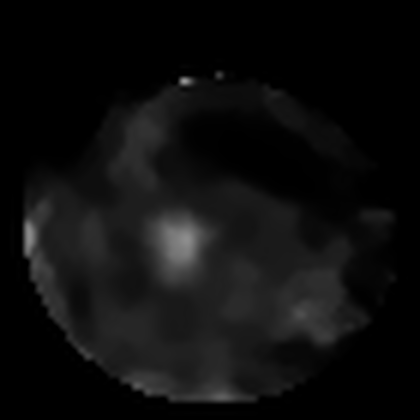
Cardiac SPECT, 99mTc-sestamibi at rest.
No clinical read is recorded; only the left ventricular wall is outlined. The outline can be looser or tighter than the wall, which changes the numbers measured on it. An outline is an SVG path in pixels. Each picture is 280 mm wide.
The front of the chest is at the top and the patient's left on the right.
Transaxial slice 1 of 6, from the top down, 12 mm apart.
Wall outline M187 224L197 231V248L189 262L177 263L162 242V232Z.
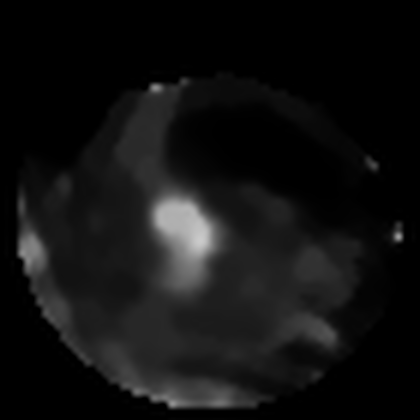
Slice 2.
Wall outline M160 198H188L215 225V248L193 281H183L176 275L174 255L150 218Z.
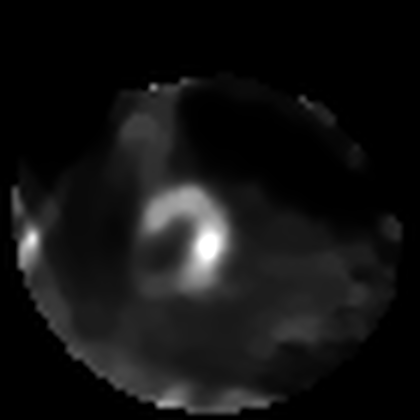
Slice 3.
Wall outline M177 186L197 188L219 210L227 225V254L205 287H184L180 283L186 249L192 242V225L185 217L177 215L158 233L144 229V213L151 200Z.
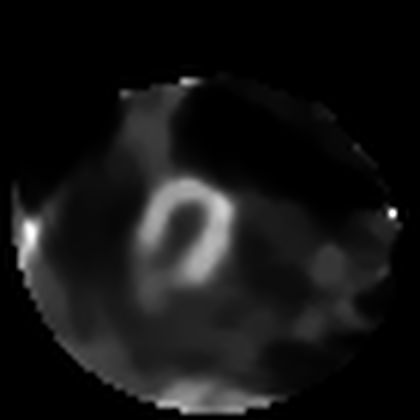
Slice 4.
Wall outline M171 180H200L233 202L227 248L205 281H184L180 277V261L204 230L201 204L177 203L167 213V224L159 239L148 249L138 242L151 194Z.
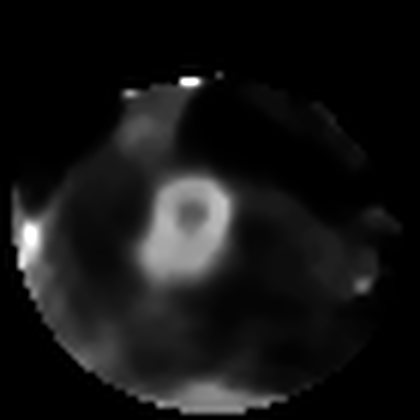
Slice 5.
Wall outline M189 174L212 180L233 201L227 236L213 263L200 275H148L138 260V249L150 230L156 201L170 181L182 180Z.
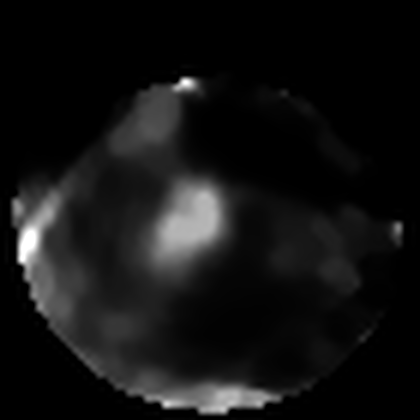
Slice 6.
Wall outline M183 186L214 188L221 201V230L188 257H159L152 250L156 225Z.
Outlined in 3D, the left ventricular wall measures 133 mL.